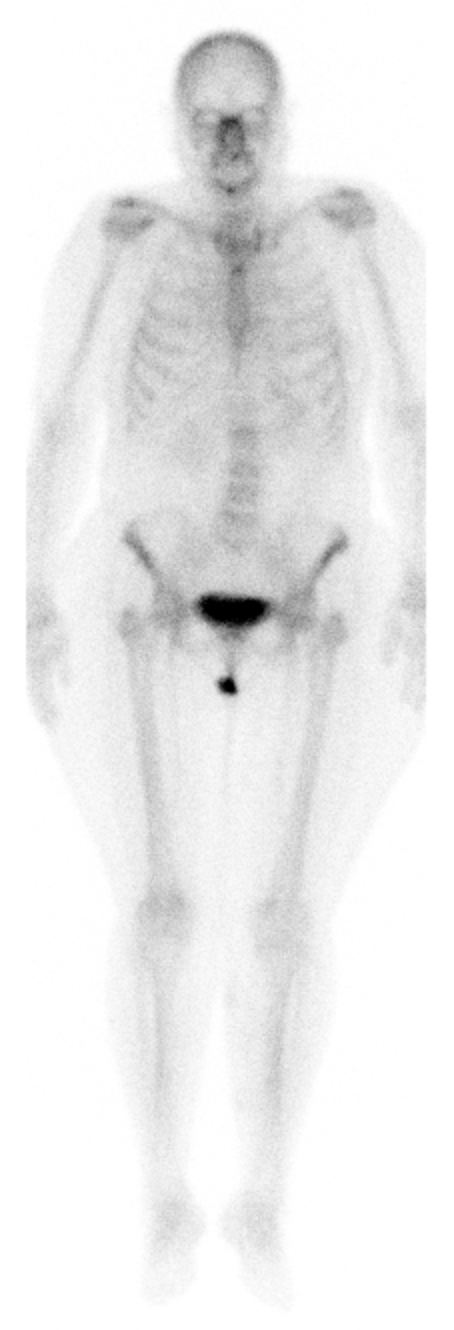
Anterior projection.
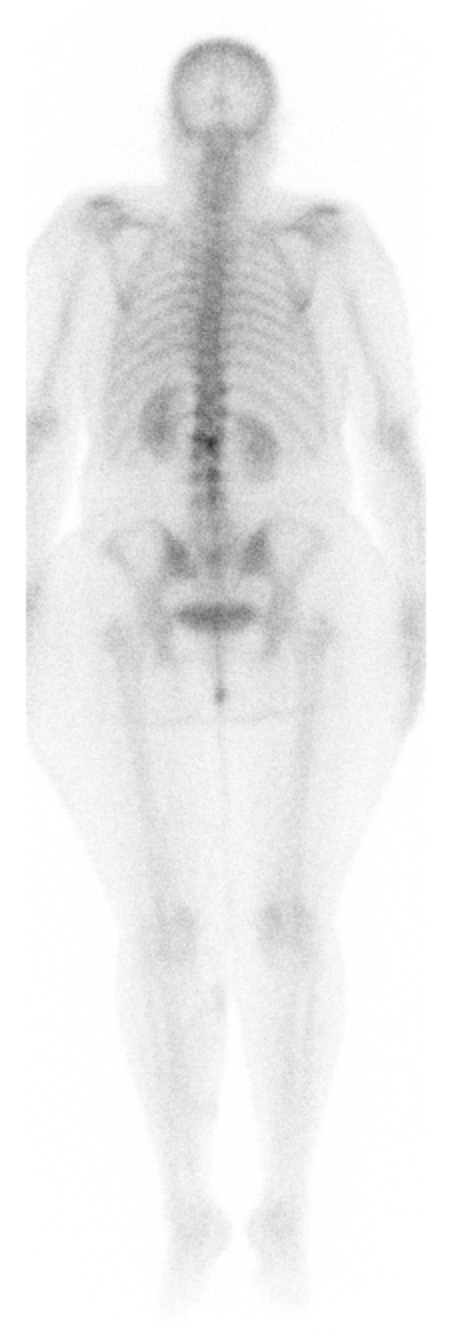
Posterior projection.
Planar whole-body bone scan, 99mTc-MDP.
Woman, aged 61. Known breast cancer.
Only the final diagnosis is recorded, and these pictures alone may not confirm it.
Diagnosis: no bone metastases